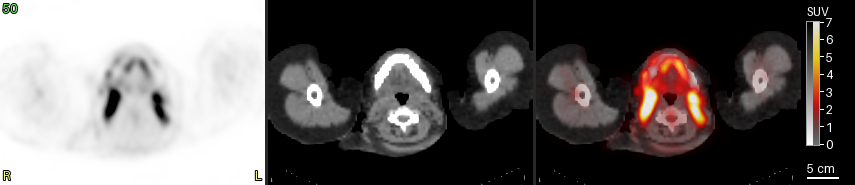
Axial 18F-FDG PET/CT slices; each shows PET in inverted grey, CT and fused PET/CT.
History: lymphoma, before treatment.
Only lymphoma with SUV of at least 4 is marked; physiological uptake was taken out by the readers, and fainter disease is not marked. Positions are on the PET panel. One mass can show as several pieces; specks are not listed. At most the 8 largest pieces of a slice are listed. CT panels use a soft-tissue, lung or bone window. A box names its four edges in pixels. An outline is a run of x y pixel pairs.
Slice 50, neck: tumour on the right, box left=105, top=87, right=120, bottom=120, SUVmax 12.0; on the left, outline 154 92 152 106 155 109 155 114 166 124 168 116 163 109 163 96 159 92, SUVmax 8.9.
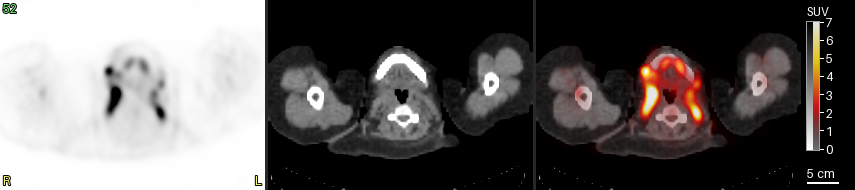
Slice 52, neck: tumour on the right, box left=105, top=67, right=115, bottom=78, SUVmax 8.1; on the right, box left=107, top=85, right=123, bottom=115, SUVmax 13.4; on the left, box left=155, top=103, right=165, bottom=120, SUVmax 8.5.
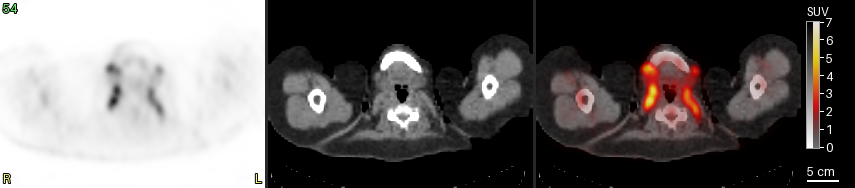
Slice 54, neck: tumour on the right, box left=108, top=65, right=115, bottom=73, SUVmax 4.8; on the right, outline 116 85 113 90 115 94 110 98 111 108 118 102 120 95 120 88, SUVmax 6.4.
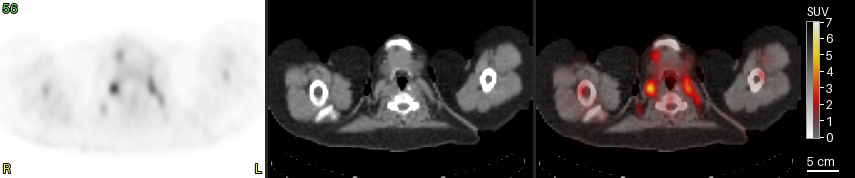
Slice 56, neck: tumour on the right, box left=112, top=85, right=118, bottom=93, SUVmax 5.2.
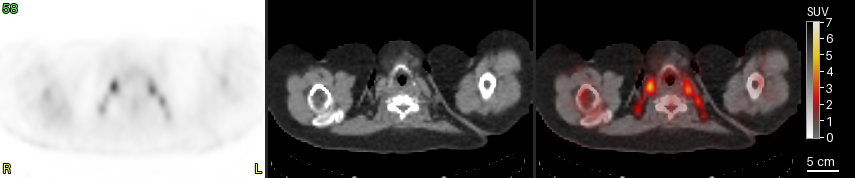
Slice 58, neck: tumour on the right, box left=112, top=83, right=117, bottom=90, SUVmax 5.0.
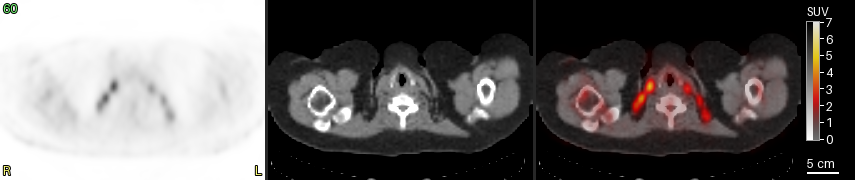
Slice 60, neck: tumour on the right, box left=112, top=83, right=115, bottom=90, SUVmax 4.9.
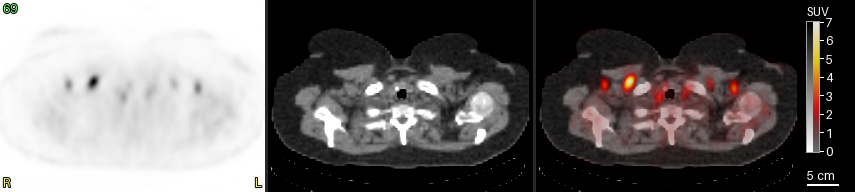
Slice 69, lower neck and thoracic inlet: tumour on the right, box left=90, top=77, right=98, bottom=87, SUVmax 7.4.
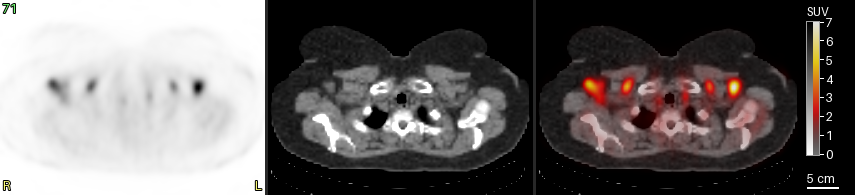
Slice 71, lower neck and thoracic inlet: tumour in the axilla, on the right, box left=50, top=80, right=58, bottom=90, SUVmax 5.2; on the right, box left=90, top=83, right=93, bottom=90, SUVmax 4.7; in the axilla, on the left, box left=195, top=82, right=203, bottom=93, SUVmax 7.3.
On these slices: tumour from the neck to the thoracic inlet, on both sides, SUVmax 13.4.
Histology: follicular lymphoma.